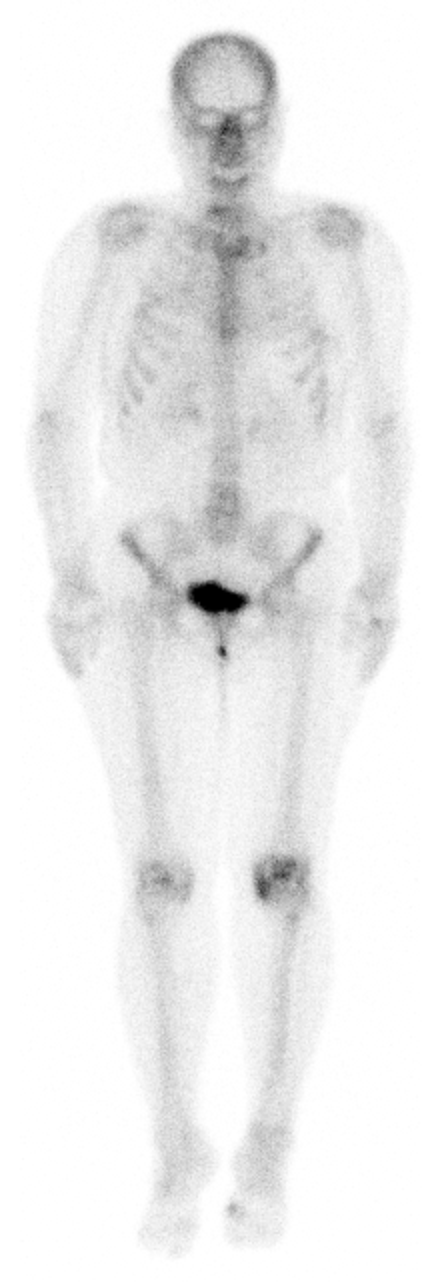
Anterior.
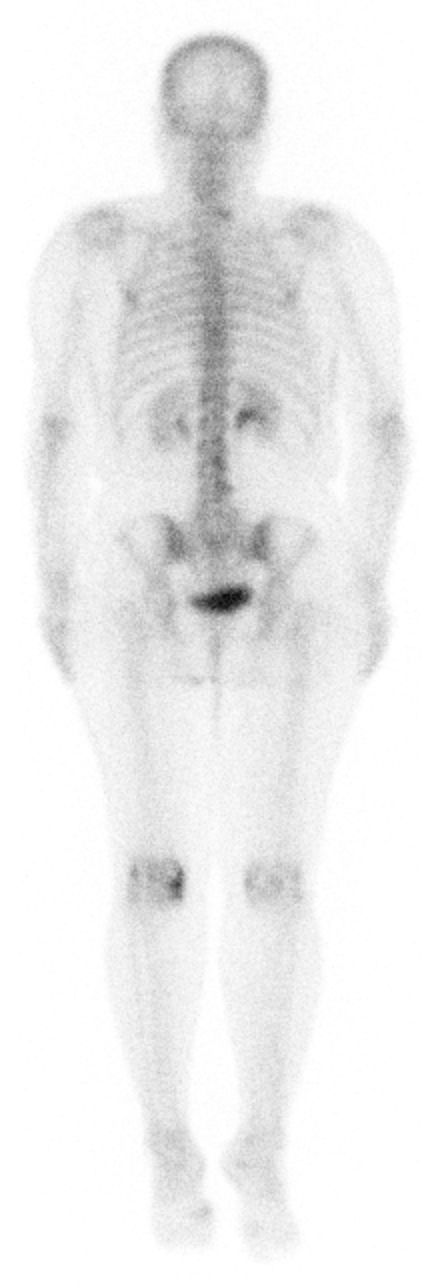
Posterior.
Bone scintigraphy of the whole body.
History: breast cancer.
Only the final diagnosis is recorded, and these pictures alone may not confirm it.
Final read: no bone metastases.